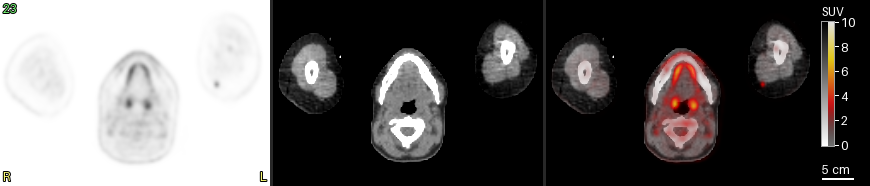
PET/CT with FDG, axial slices, top to bottom.
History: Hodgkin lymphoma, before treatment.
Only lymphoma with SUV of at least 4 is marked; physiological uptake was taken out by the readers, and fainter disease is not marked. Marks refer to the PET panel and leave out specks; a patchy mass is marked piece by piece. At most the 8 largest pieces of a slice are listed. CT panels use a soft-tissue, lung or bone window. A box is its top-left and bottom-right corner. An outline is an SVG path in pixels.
Slice 23, neck: tumour on the left, box (142, 65), (149, 77), SUVmax 4.9.
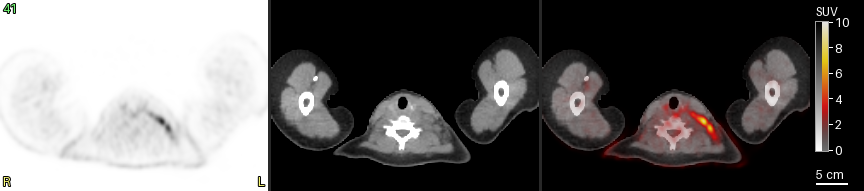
Slice 41, neck: tumour on the left, outline M156 116L155 121L164 126L167 133H170L171 127L166 123V120L160 116Z, SUVmax 8.3.
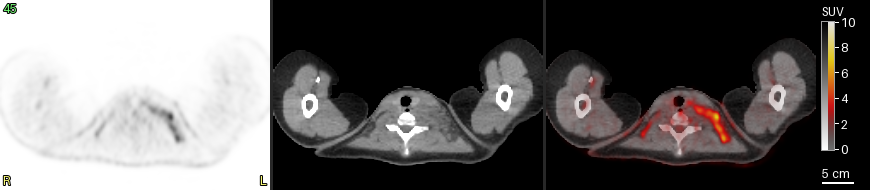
Slice 45, neck:
- On the left, box (150, 108), (157, 113), SUVmax 4.7
- On the left, outline M161 111V116L166 118L169 123V128L174 133L176 142H179L181 137L173 124V114Z, SUVmax 7.6
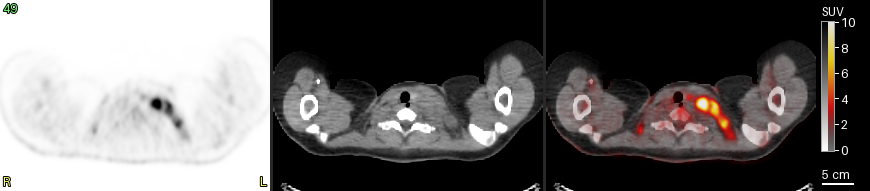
Slice 49, lower neck and thoracic inlet: tumour on the left, outline M154 97L150 100V107L159 112L163 111L164 114H166L173 121L174 126L180 130L183 126V121L174 114L173 105L169 101H164L160 97Z, SUVmax 11.8.
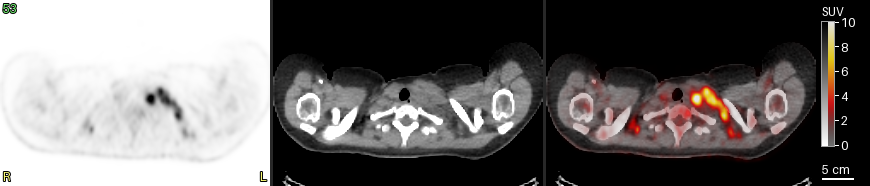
Slice 53, lower neck and thoracic inlet: tumour on the left, outline M157 87L154 92L145 94V102L149 106H153L158 99L161 104L174 110V117L181 121L183 119V111L181 108L162 87Z, SUVmax 11.6.
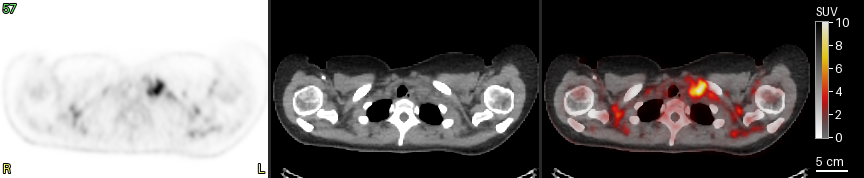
Slice 57, lower neck and thoracic inlet: tumour on the left, box (147, 79), (166, 98), SUVmax 10.0.
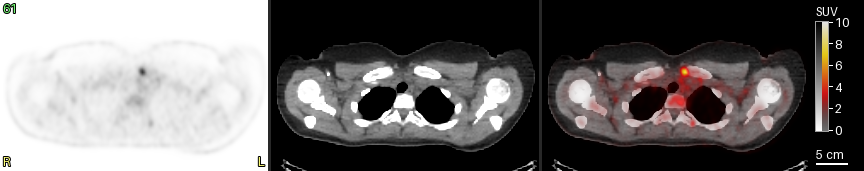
Slice 61, lower neck and thoracic inlet: tumour on the left, box (140, 68), (145, 75), SUVmax 7.7.
These slices show tumour from the neck to the thoracic inlet, on the left; the highest SUV on them is 11.8.